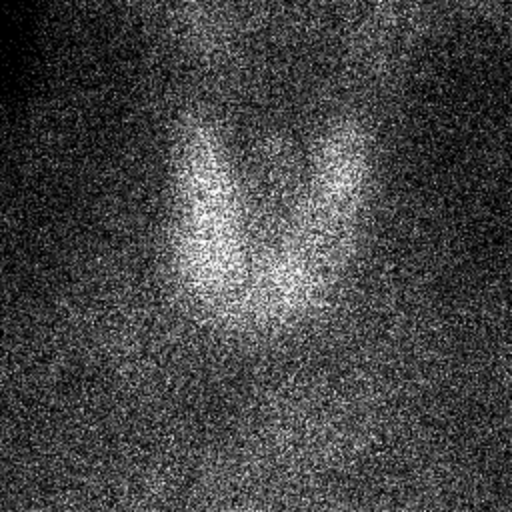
Planar thyroid scintigraphy, 99mTc-pertechnetate.
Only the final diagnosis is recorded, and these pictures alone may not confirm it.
Views: anterior
Diagnosis: multinodular goiter